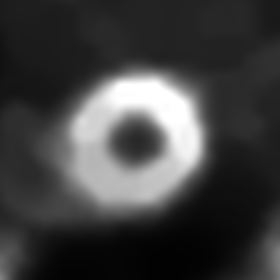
Tc-99m MIBI myocardial perfusion SPECT, CZT camera.
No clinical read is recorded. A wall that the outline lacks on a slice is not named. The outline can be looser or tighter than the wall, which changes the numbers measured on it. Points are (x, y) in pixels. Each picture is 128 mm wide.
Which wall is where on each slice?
Short axis, apical third.
Anterior wall at (133, 92), lateral wall at (186, 141), inferior wall at (133, 190) and septum at (84, 141).
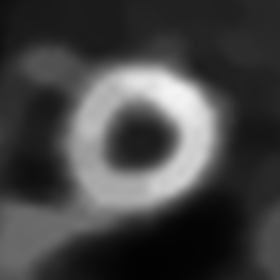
Short axis, mid-ventricle.
Anterior wall at (142, 82), lateral wall at (199, 139), inferior wall at (142, 193) and septum at (84, 139).
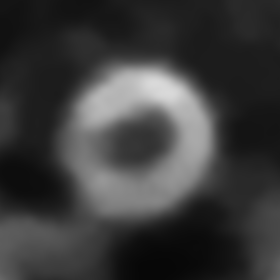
Basal short-axis slice.
Anterior wall at (143, 85), lateral wall at (196, 141), inferior wall at (142, 196) and septum at (83, 141).
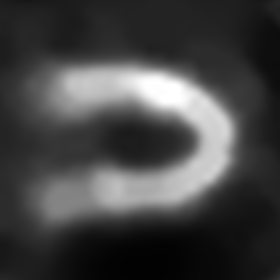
Vertical long-axis slice.
Anterior wall at (136, 83), apex at (216, 143) and inferior wall at (135, 193).
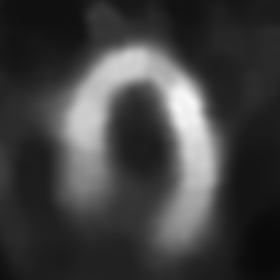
Horizontal long axis.
Apex at (135, 63), lateral wall at (198, 148) and septum at (83, 147).